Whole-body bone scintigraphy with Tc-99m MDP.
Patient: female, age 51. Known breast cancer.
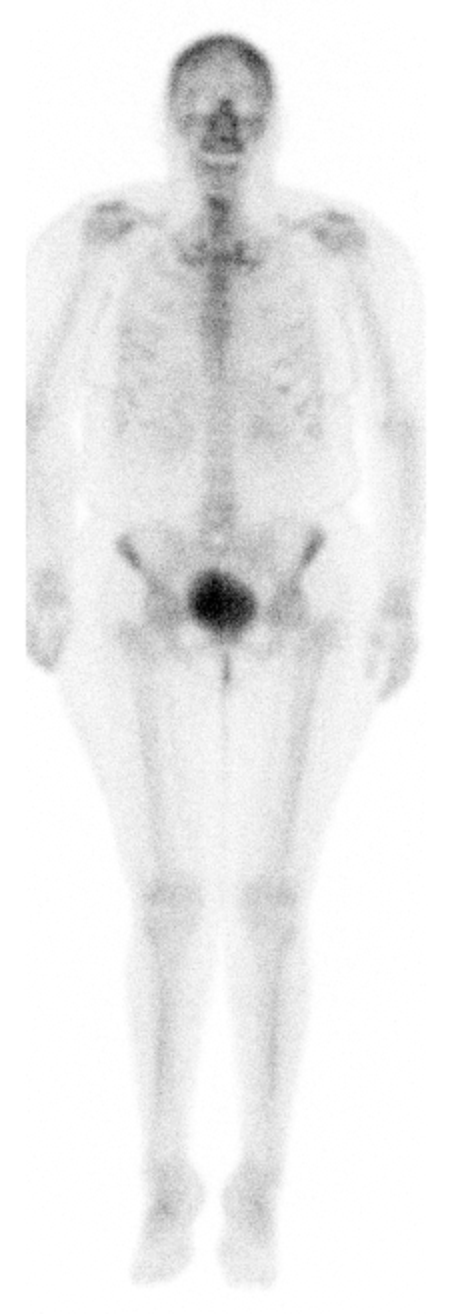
Anterior projection.
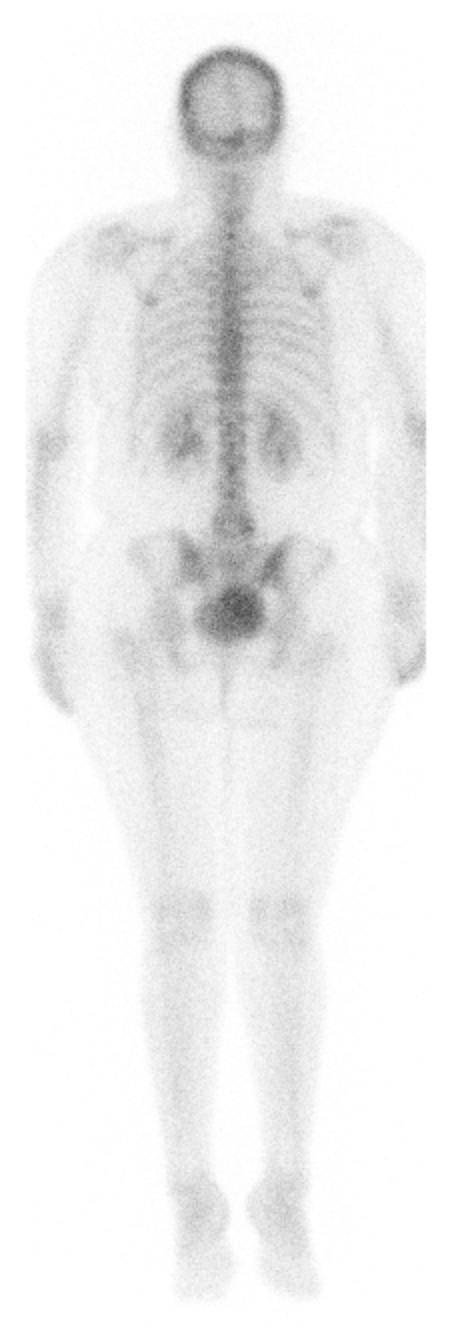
Posterior projection.
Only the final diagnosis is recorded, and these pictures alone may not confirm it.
Impression: no bone metastases.